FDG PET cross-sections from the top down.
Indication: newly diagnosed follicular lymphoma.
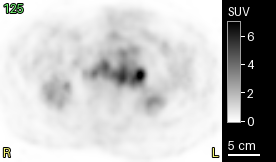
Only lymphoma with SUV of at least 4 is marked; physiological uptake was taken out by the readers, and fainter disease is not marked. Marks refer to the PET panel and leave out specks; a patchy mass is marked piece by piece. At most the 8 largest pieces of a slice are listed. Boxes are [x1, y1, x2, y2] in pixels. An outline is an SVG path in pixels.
Slice 125, abdomen: tumour near the midline, box [102, 63, 107, 72], SUVmax 4.7; on the left, outline M124 66L118 72L111 73L118 82L128 80L133 85L145 79L144 70L129 72Z, SUVmax 8.2.
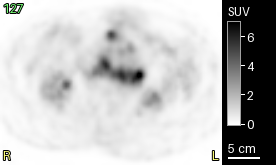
Slice 127, abdomen: tumour mainly on the left, crossing the midline, outline M102 57L100 70L111 73L113 78L121 80L123 84L128 80L131 83H138L145 77L142 70L126 72L114 70L110 63Z, SUVmax 7.6.
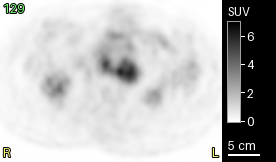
Slice 129, abdomen: tumour near the midline, box [102, 60, 110, 70], SUVmax 5.2; on the left, box [115, 60, 137, 82], SUVmax 6.2.
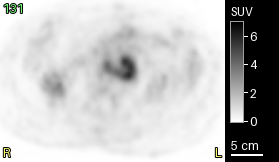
Slice 131, abdomen: tumour near the midline, box [105, 65, 110, 70], SUVmax 4.1; on the left, box [115, 57, 135, 80], SUVmax 5.8.
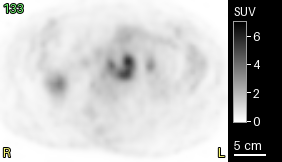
Slice 133, abdomen: tumour on the left, box [118, 57, 133, 77], SUVmax 5.8.
These slices show tumour at the level of the abdomen; the highest SUV on them is 8.2.